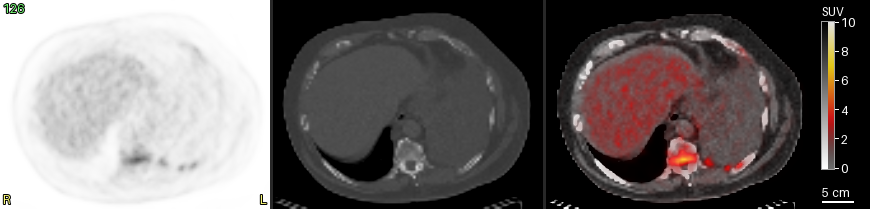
PET/CT with FDG, axial slices, top to bottom.
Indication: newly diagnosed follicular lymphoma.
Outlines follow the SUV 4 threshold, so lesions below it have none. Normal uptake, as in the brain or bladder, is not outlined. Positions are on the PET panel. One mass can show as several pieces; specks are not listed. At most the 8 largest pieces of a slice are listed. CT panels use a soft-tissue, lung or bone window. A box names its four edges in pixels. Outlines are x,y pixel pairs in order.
Slice 126, diaphragm: tumour in bone, near the midline, box left=127, top=155, right=148, bottom=163, SUVmax 6.4.
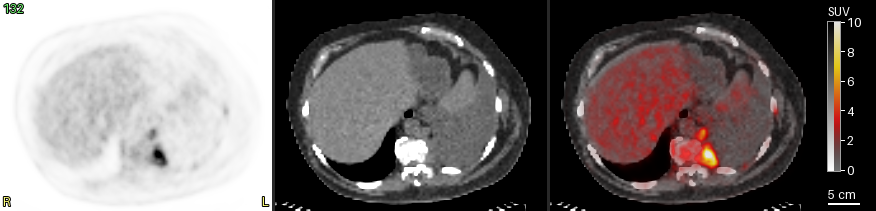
Slice 132, diaphragm:
- On the left, box left=148, top=130, right=155, bottom=140, SUVmax 6.1
- On the left, box left=150, top=145, right=168, bottom=168, SUVmax 12.4
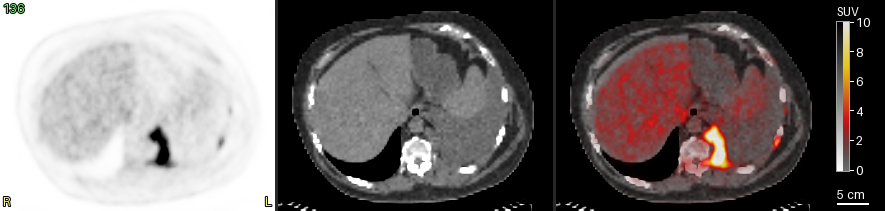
Slice 136, diaphragm:
- On the left, outline [159,125,148,132,148,140,158,147,158,153,148,160,148,165,172,168,173,161,168,138], SUVmax 20.3
- In bone, on the left, box left=219, top=140, right=224, bottom=147, SUVmax 5.9
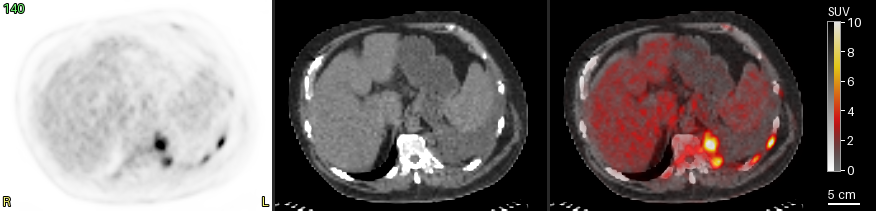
Slice 140, abdomen:
- On the left, outline [156,131,153,145,147,152,147,153,154,150,156,153,162,153,163,156,160,161,163,168,170,168,173,165,173,158,166,156,168,152,168,138,161,137], SUVmax 12.5
- On the left, box left=216, top=137, right=226, bottom=150, SUVmax 11.9
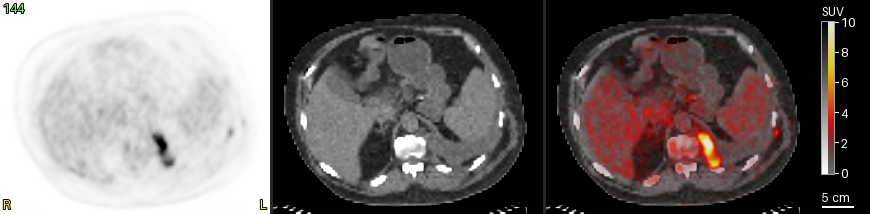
Slice 144, abdomen: tumour on the left, outline [154,132,153,142,158,147,160,162,170,168,173,165,173,158,168,154,168,143,159,132], SUVmax 13.8.
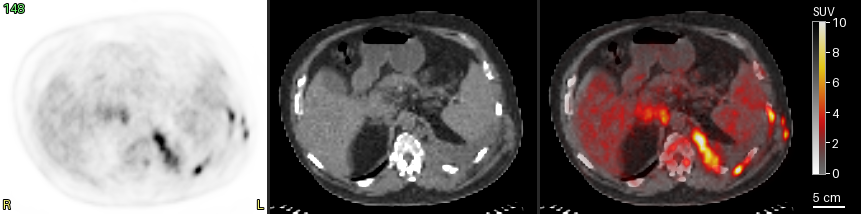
Slice 148, abdomen:
- On the right, box left=104, top=110, right=112, bottom=120, SUVmax 4.8
- On the right, box left=120, top=110, right=130, bottom=125, SUVmax 6.5
- On the left, outline [153,129,153,142,163,155,163,163,177,172,178,156,168,146,165,135], SUVmax 11.3
- On the left, box left=193, top=166, right=203, bottom=176, SUVmax 11.2
- On the left, box left=226, top=107, right=234, bottom=122, SUVmax 9.5
- On the left, box left=242, top=117, right=244, bottom=125, SUVmax 5.8
- On the left, box left=244, top=130, right=249, bottom=140, SUVmax 7.1
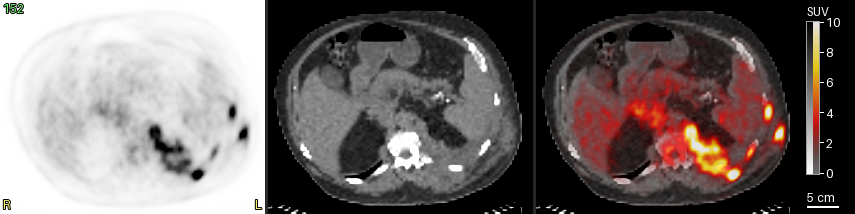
Slice 152, abdomen:
- On the right, box left=97, top=104, right=109, bottom=117, SUVmax 5.4
- On the right, box left=115, top=110, right=125, bottom=127, SUVmax 5.1
- On the left, outline [151,125,148,128,148,142,153,144,153,150,156,153,161,155,161,163,166,170,177,176,184,173,192,181,198,181,206,171,203,168,194,168,192,171,191,169,191,158,186,156,189,151,183,146,183,143,176,138,171,145,163,138,163,130,160,125], SUVmax 20.0
- On the left, box left=211, top=148, right=217, bottom=158, SUVmax 7.2
- On the left, box left=227, top=104, right=237, bottom=120, SUVmax 13.5
- On the left, outline [245,124,237,136,240,144,244,140,247,143,250,136,247,133,250,128], SUVmax 16.0
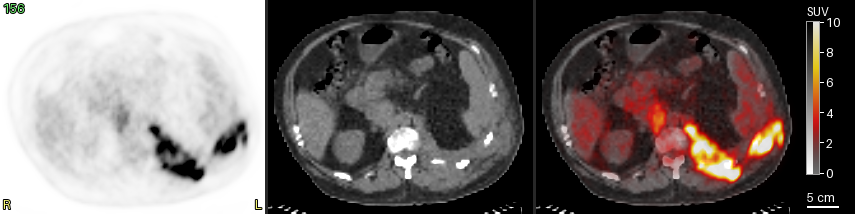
Slice 156, abdomen:
- On the right, outline [120,105,120,113,117,115,117,132,122,132,130,117,129,112,122,110,121,104], SUVmax 5.8
- On the left, outline [151,122,148,125,148,132,155,139,155,157,161,165,161,171,176,178,201,181,206,168,199,164,199,159,188,153,181,143,170,135,165,135,160,125], SUVmax 17.9
- On the left, outline [240,120,217,138,211,155,234,153,240,141,242,145,247,145,247,123], SUVmax 18.6
On these slices: tumour from the diaphragm to the abdomen, on both sides, SUVmax 20.3.